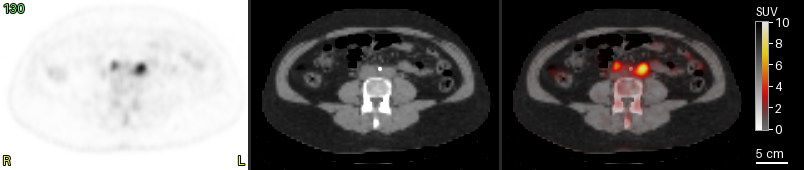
Axial 18F-FDG PET/CT slices; each shows PET in inverted grey, CT and fused PET/CT.
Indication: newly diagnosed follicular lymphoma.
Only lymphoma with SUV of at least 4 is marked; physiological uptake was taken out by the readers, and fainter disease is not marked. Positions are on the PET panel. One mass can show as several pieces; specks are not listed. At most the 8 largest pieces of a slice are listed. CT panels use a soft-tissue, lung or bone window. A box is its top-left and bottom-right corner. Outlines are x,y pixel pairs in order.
Slice 130, abdomen:
- On the right, box (113, 62), (118, 70), SUVmax 5.8
- On the left, box (133, 62), (148, 75), SUVmax 8.8
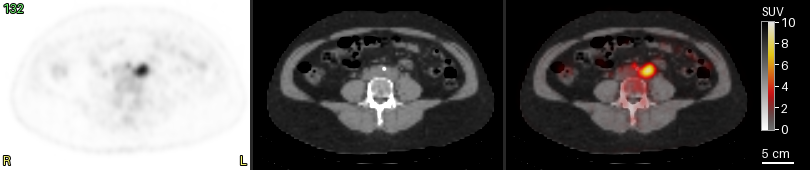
Slice 132, abdomen: tumour on the left, box (132, 65), (150, 78), SUVmax 9.0.
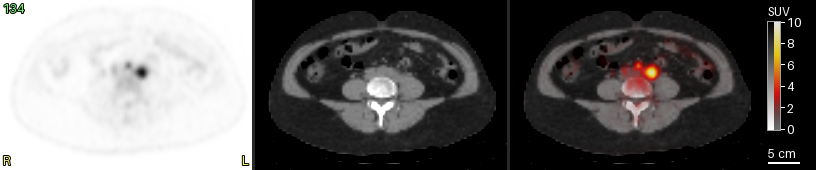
Slice 134, abdomen: tumour on the left, box (135, 65), (147, 80), SUVmax 9.2.
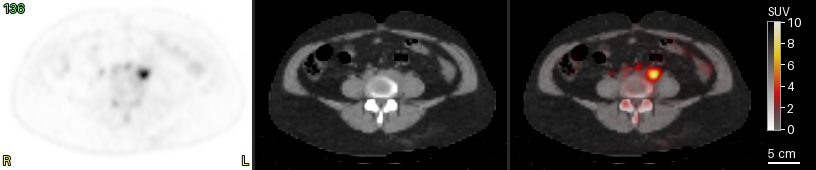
Slice 136, abdomen: tumour on the left, box (137, 70), (150, 80), SUVmax 9.5.
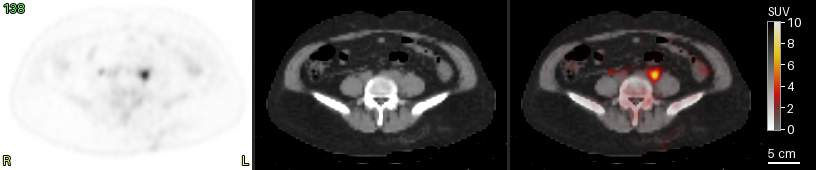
Slice 138, pelvis: tumour on the left, box (140, 70), (150, 80), SUVmax 8.1.
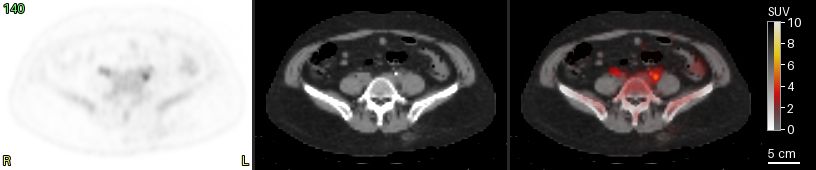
Slice 140, pelvis: tumour on the left, box (142, 75), (150, 80), SUVmax 5.4.
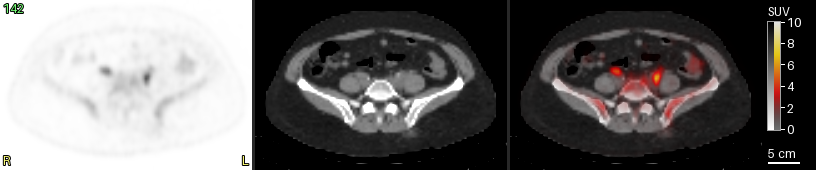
Slice 142, pelvis: tumour on the left, box (145, 73), (150, 82), SUVmax 6.9.
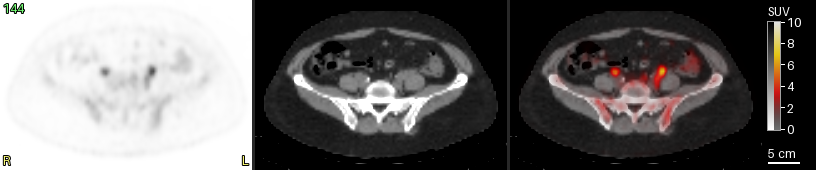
Slice 144, pelvis: tumour on the left, box (150, 67), (155, 77), SUVmax 7.0.
On these slices: tumour from the abdomen to the pelvis, on both sides, SUVmax 9.5.